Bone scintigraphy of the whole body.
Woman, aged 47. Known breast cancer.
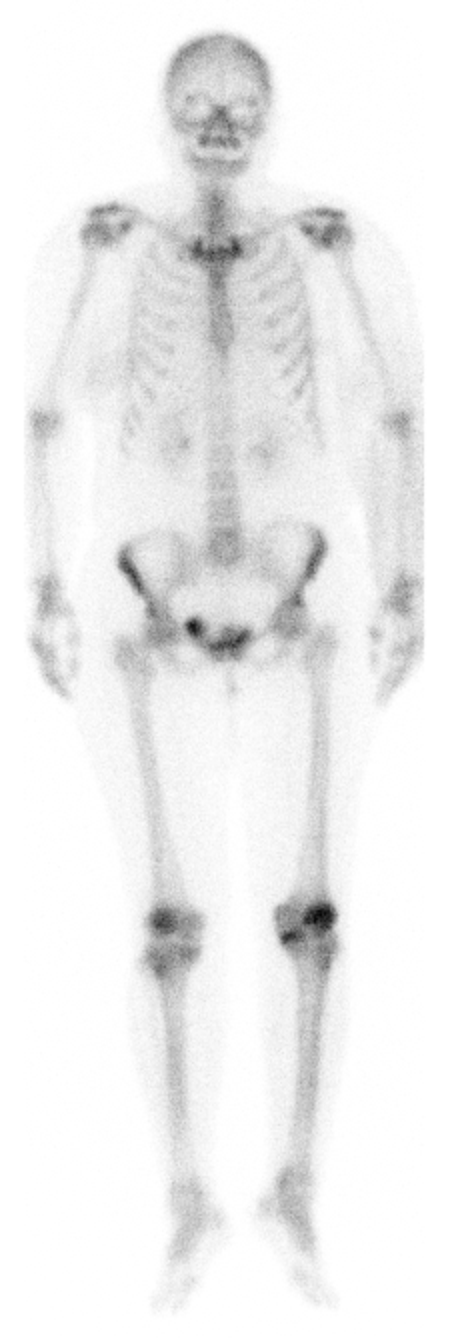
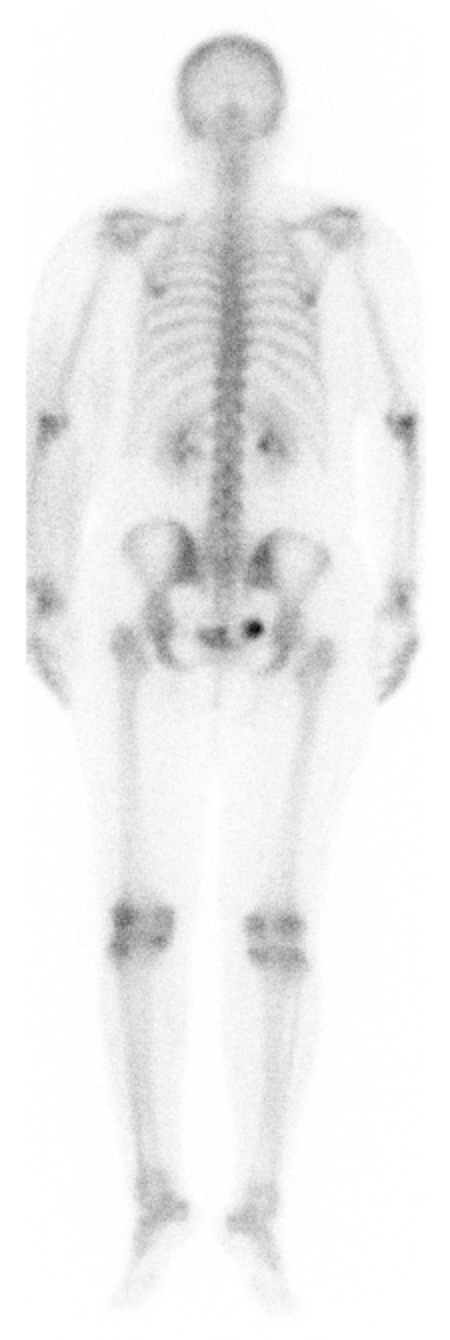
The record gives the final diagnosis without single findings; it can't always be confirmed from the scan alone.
Views: anterior and posterior
Diagnosis: no bone metastases